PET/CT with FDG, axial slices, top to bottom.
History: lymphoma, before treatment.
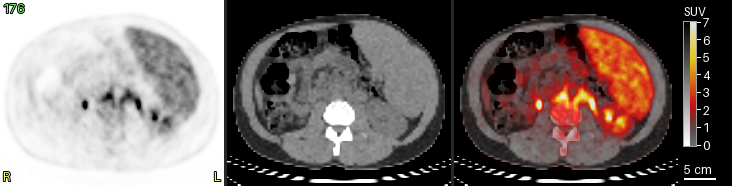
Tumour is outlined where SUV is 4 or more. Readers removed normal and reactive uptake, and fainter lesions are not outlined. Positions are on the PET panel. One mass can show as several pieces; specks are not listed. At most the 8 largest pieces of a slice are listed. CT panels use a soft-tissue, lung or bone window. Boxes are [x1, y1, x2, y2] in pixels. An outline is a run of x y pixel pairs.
Slice 176, abdomen: tumour on the left, outline 125 89 120 97 120 109 120 110 128 99 130 102 137 102 140 98, SUVmax 6.8; on the left, box [135, 31, 142, 38], SUVmax 4.4; on the left, box [135, 41, 150, 53], SUVmax 4.7; on the left, box [145, 61, 155, 71], SUVmax 4.7; on the left, box [160, 74, 165, 79], SUVmax 4.3; on the left, box [168, 74, 173, 79], SUVmax 4.7.
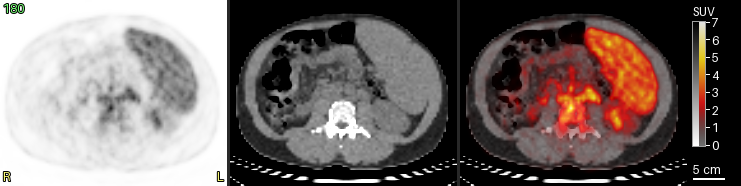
Slice 180, abdomen: tumour on the left, box [115, 94, 125, 102], SUVmax 4.4; on the left, box [128, 89, 135, 99], SUVmax 5.6; on the left, box [135, 48, 143, 56], SUVmax 4.6; on the left, box [143, 38, 153, 46], SUVmax 5.3; on the left, box [158, 72, 163, 79], SUVmax 4.7.
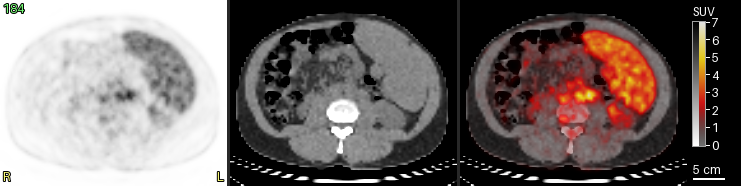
Slice 184, abdomen: tumour on the left, outline 128 89 123 97 120 92 115 96 123 102 132 99 135 96, SUVmax 6.5; on the left, box [143, 38, 153, 51], SUVmax 4.7; on the left, box [153, 77, 163, 86], SUVmax 4.7.
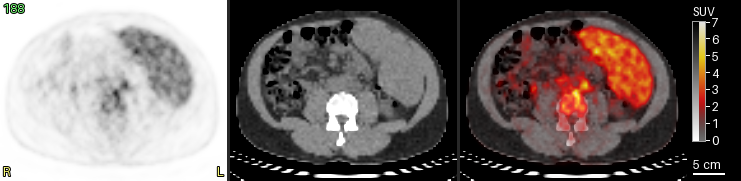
Slice 188, abdomen: tumour in bone, near the midline, box [112, 89, 120, 107], SUVmax 6.4; on the left, box [122, 82, 128, 89], SUVmax 5.4; on the left, box [133, 48, 140, 54], SUVmax 5.9; on the left, box [140, 33, 148, 43], SUVmax 4.6; on the left, box [148, 48, 156, 59], SUVmax 4.9; on the left, box [153, 36, 158, 41], SUVmax 4.3.
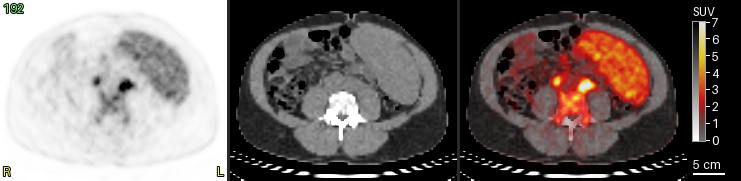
Slice 192, abdomen: tumour in bone, on the right, box [102, 94, 105, 99], SUVmax 4.3; in bone, near the midline, box [105, 94, 120, 107], SUVmax 5.8; on the left, outline 127 79 120 82 118 92 125 94 135 85, SUVmax 9.1; on the left, box [135, 54, 140, 59], SUVmax 4.8.
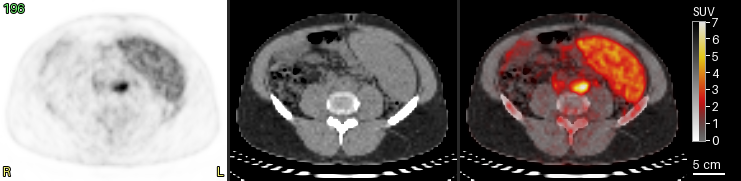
Slice 196, abdomen: tumour on the left, box [115, 82, 128, 92], SUVmax 7.4; on the left, box [138, 56, 145, 66], SUVmax 4.3; on the left, box [145, 46, 158, 61], SUVmax 4.4.
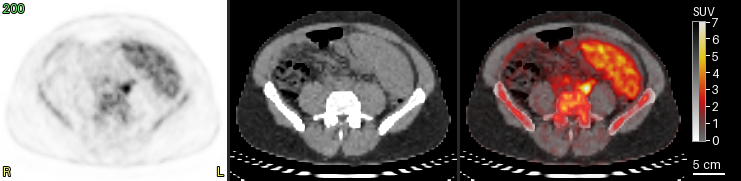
Slice 200, pelvis: tumour on the left, box [120, 84, 130, 94], SUVmax 7.6; on the left, box [122, 43, 135, 51], SUVmax 4.7; on the left, box [138, 46, 148, 59], SUVmax 5.7; on the left, box [138, 64, 145, 66], SUVmax 4.5.
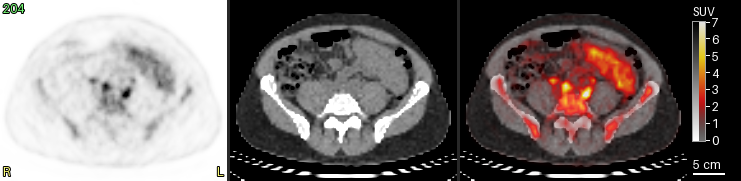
Slice 204, pelvis: tumour on the left, box [122, 87, 130, 99], SUVmax 8.3; on the left, box [130, 49, 143, 56], SUVmax 5.1.
On these slices: tumour from the abdomen to the pelvis, on both sides, SUVmax 9.1.
Histology: follicular lymphoma.